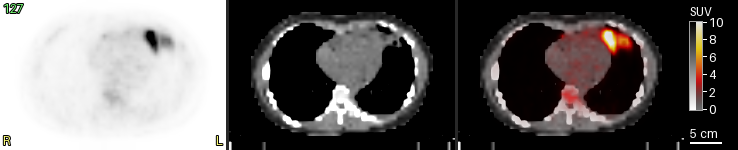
Axial 18F-FDG PET/CT slices; each shows PET in inverted grey, CT and fused PET/CT.
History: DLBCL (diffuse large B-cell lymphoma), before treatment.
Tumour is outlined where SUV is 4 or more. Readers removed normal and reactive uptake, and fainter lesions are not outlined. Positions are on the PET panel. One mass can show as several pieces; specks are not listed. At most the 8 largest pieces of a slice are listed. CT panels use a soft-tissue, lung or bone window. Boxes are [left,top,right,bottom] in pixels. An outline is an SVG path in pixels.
Slice 127, chest: tumour on the left, box [144,31,171,51], SUVmax 14.8.
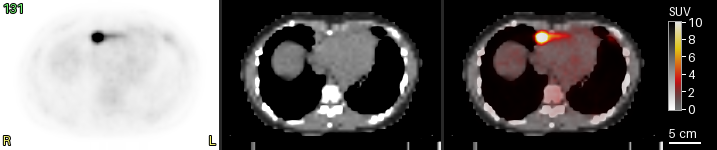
Slice 131, chest: tumour mainly on the right, crossing the midline, outline M93 31L92 43L94 45L108 38L117 37L115 34H104L102 31Z, SUVmax 21.8.
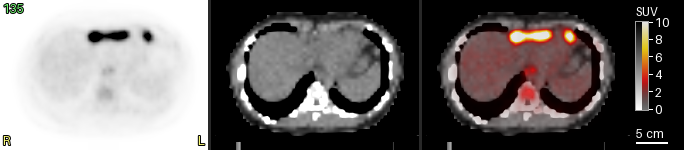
Slice 135, diaphragm:
- Near the midline, outline M89 31V41L94 45L101 41H125L130 36L129 31Z, SUVmax 25.9
- On the left, box [143,31,153,44], SUVmax 16.4
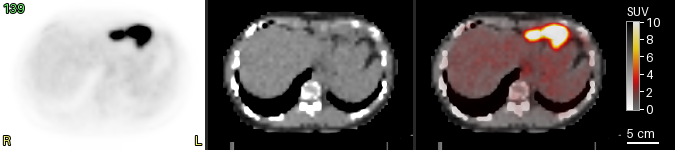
Slice 139, diaphragm: tumour on the left, outline M131 24L110 31L109 36L114 41L132 38L138 48L149 45L154 32L146 24Z, SUVmax 27.5.
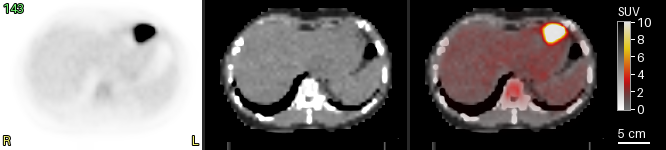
Slice 143, abdomen: tumour on the left, outline M134 24V41L139 45L158 34L150 24Z, SUVmax 28.8.
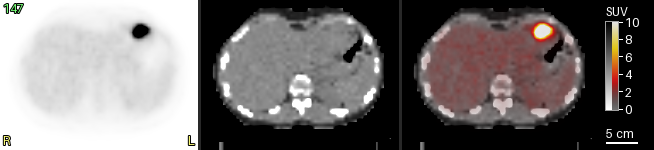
Slice 147, abdomen: tumour on the left, box [130,24,150,41], SUVmax 24.3.
These slices show tumour from the chest to the abdomen; the highest SUV on them is 28.8.